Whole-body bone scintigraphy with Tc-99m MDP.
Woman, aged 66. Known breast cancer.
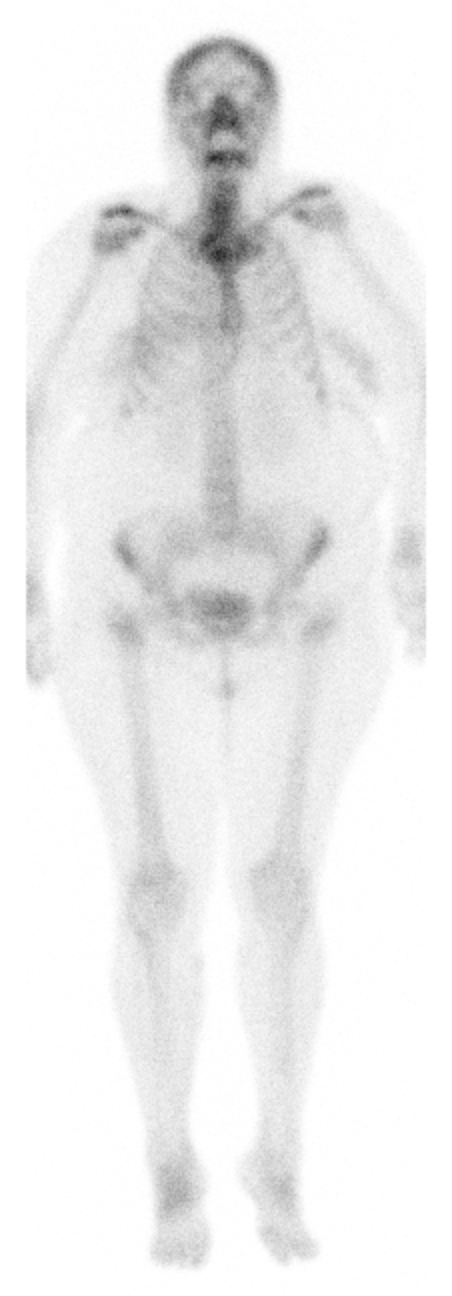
Anterior view.
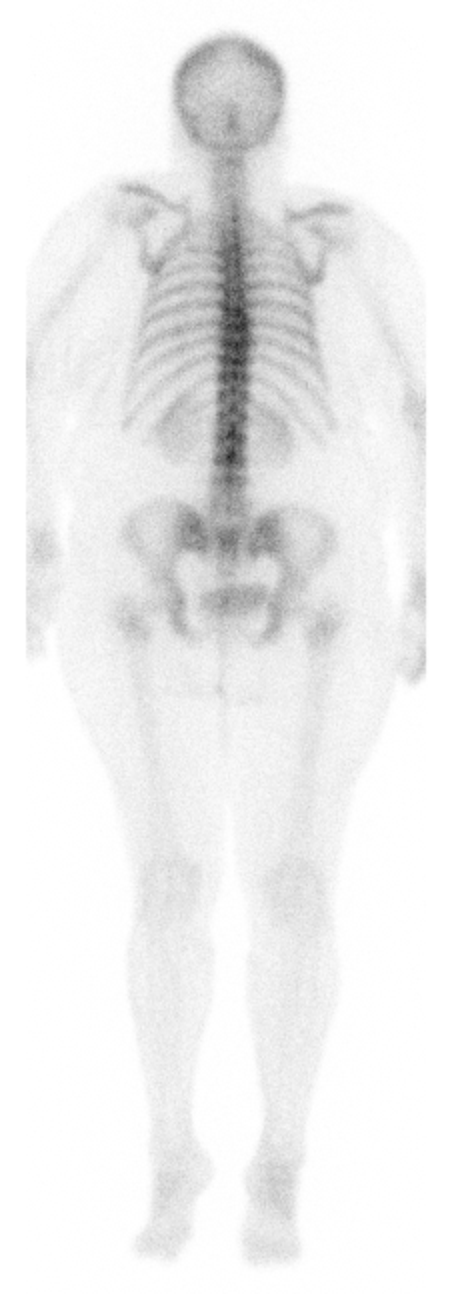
Posterior view.
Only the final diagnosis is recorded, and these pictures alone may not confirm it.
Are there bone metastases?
No bone metastases.